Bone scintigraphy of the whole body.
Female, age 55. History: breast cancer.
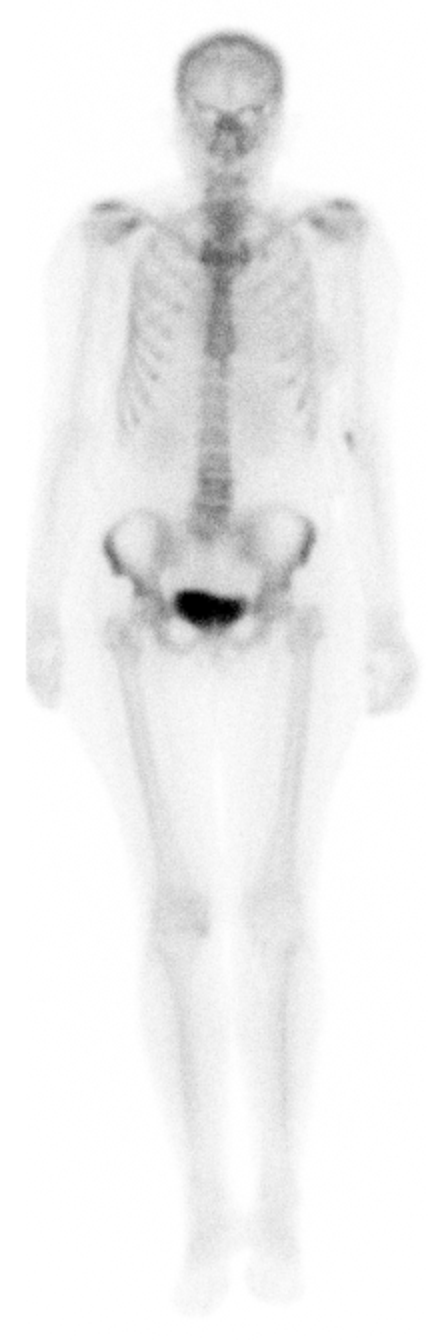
Anterior projection.
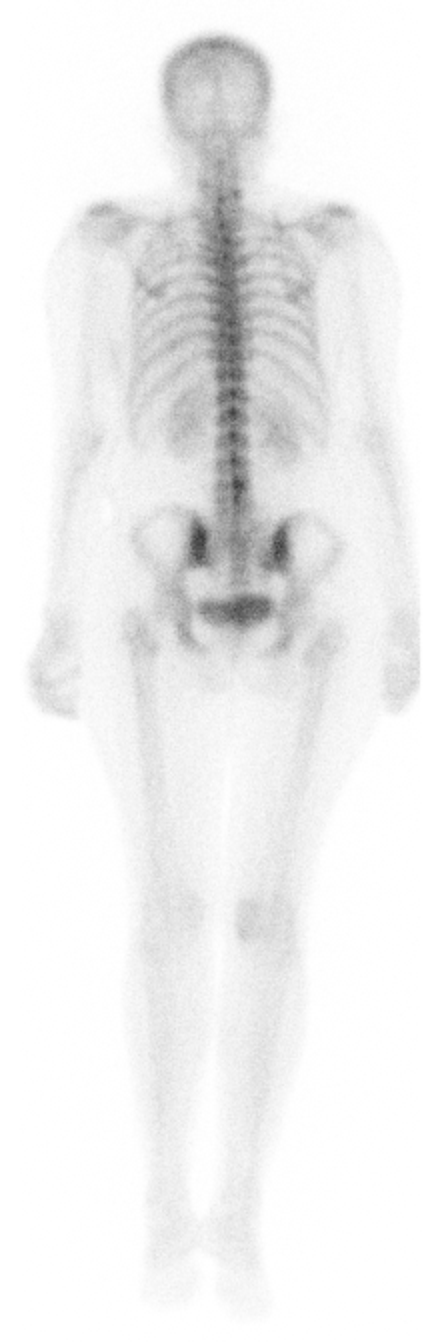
Posterior projection.
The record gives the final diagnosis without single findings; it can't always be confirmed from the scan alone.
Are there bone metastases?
No bone metastases.